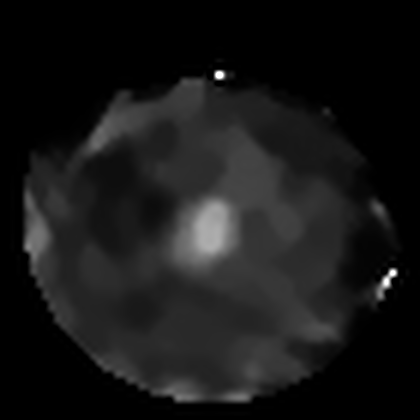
Cardiac SPECT, 99mTc-sestamibi at rest.
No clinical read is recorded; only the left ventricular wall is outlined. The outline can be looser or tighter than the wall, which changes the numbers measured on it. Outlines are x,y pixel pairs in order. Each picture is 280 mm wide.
The front of the chest is at the top and the patient's left on the right.
Transaxial slice 1 of 7, from the top down, 12 mm apart.
Wall outline [207,198,218,198,233,213,233,242,218,257,195,263,180,253,180,231,188,216].
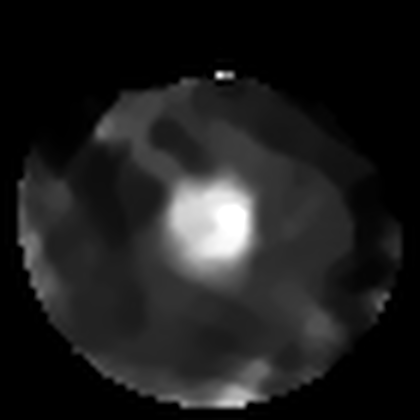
Slice 2.
Wall outline [219,174,233,176,257,201,257,242,225,280,201,281,186,273,178,258,163,249,162,219,168,212,176,181,212,180].
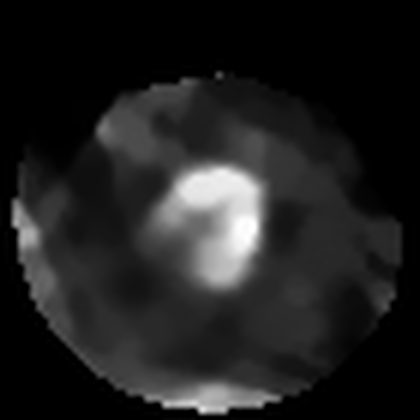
Slice 3.
Wall outline [201,162,236,162,263,183,263,242,245,278,236,287,207,287,194,280,191,236,165,233,156,224,156,207,181,170].
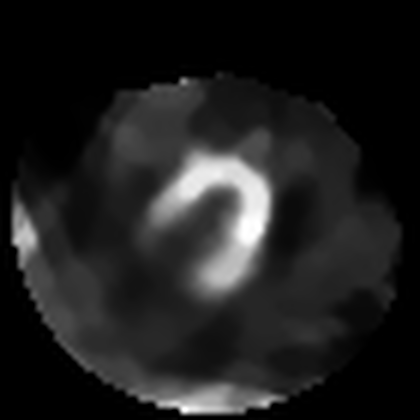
Slice 4.
Wall outline [195,156,242,156,269,177,269,224,263,231,263,242,251,261,249,275,224,293,204,291,198,284,198,267,222,242,222,225,234,206,233,194,207,191,185,213,170,221,154,221,150,217,152,204].
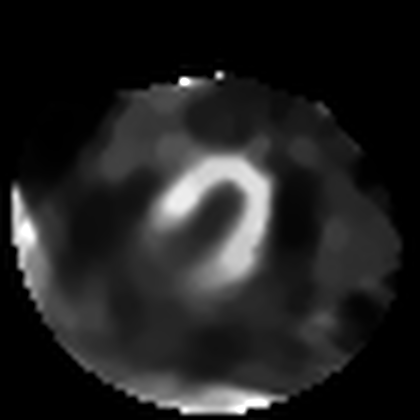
Slice 5.
Wall outline [195,156,248,156,269,177,269,224,251,261,251,272,242,281,231,281,224,287,200,286,198,267,226,239,240,212,240,195,231,185,223,181,179,225,164,233,150,224,156,201,170,180].
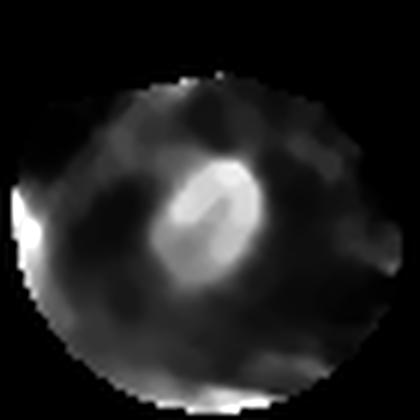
Slice 6.
Wall outline [201,156,242,156,249,162,263,189,263,224,249,251,221,279,207,281,200,287,183,287,156,254,150,231,162,212,162,201,174,188,176,174].
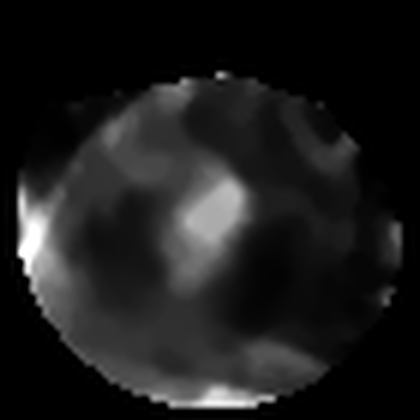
Slice 7.
Wall outline [213,174,230,174,243,186,245,218,229,234,220,255,210,260,203,273,184,275,180,271,180,255,174,248,174,213].
Outlined in 3D, the left ventricular wall measures 279 mL.